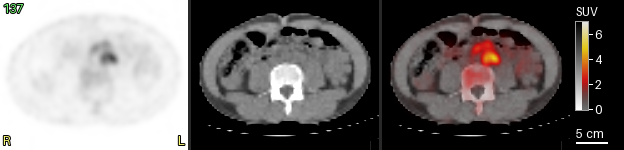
Axial 18F-FDG PET/CT slices; each shows PET in inverted grey, CT and fused PET/CT.
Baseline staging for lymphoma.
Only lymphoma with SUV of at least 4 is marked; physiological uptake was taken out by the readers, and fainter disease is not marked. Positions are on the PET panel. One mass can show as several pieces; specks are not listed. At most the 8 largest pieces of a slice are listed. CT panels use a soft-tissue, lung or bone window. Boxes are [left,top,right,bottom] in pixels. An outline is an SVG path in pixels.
Slice 137, abdomen: tumour on the left, box [103,55,115,62], SUVmax 5.0.
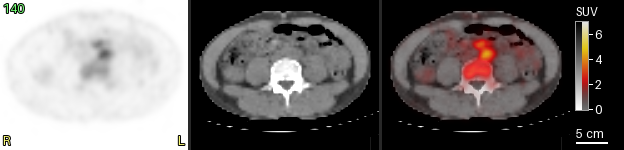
Slice 140, abdomen: tumour on the left, box [100,53,108,58], SUVmax 4.5.
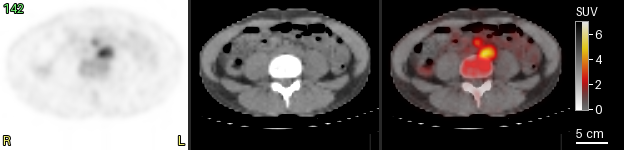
Slice 142, abdomen: tumour on the left, box [98,50,110,58], SUVmax 5.5.
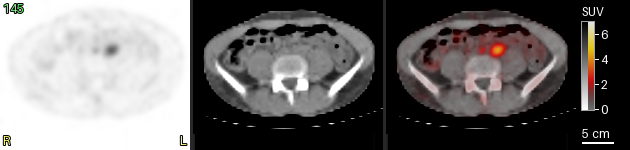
Slice 145, pelvis: tumour on the left, box [110,47,115,52], SUVmax 4.3.
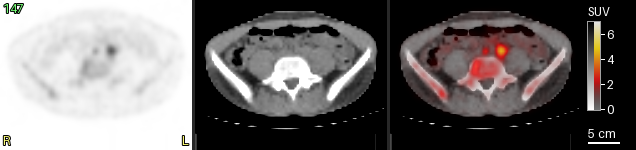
Slice 147, pelvis: tumour on the left, box [110,48,115,53], SUVmax 4.6.
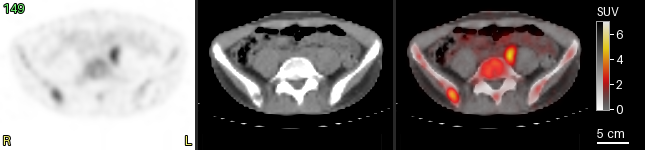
Slice 149, pelvis:
- On the right, box [55,93,60,98], SUVmax 4.2
- On the left, box [110,50,118,60], SUVmax 5.3
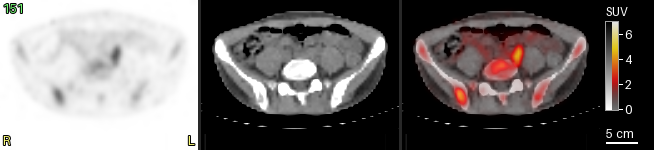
Slice 151, pelvis: tumour on the left, box [113,50,118,60], SUVmax 4.6.
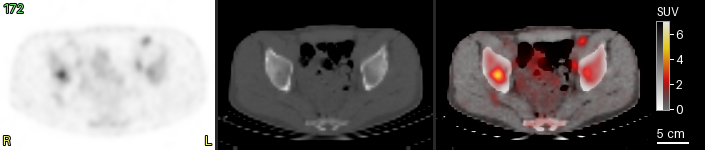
Slice 172, pelvis: tumour in bone, on the right, box [60,73,65,78], SUVmax 4.8.
These slices show tumour from the abdomen to the pelvis, on both sides; the highest SUV on them is 5.5.
Tissue diagnosis: Hodgkin lymphoma.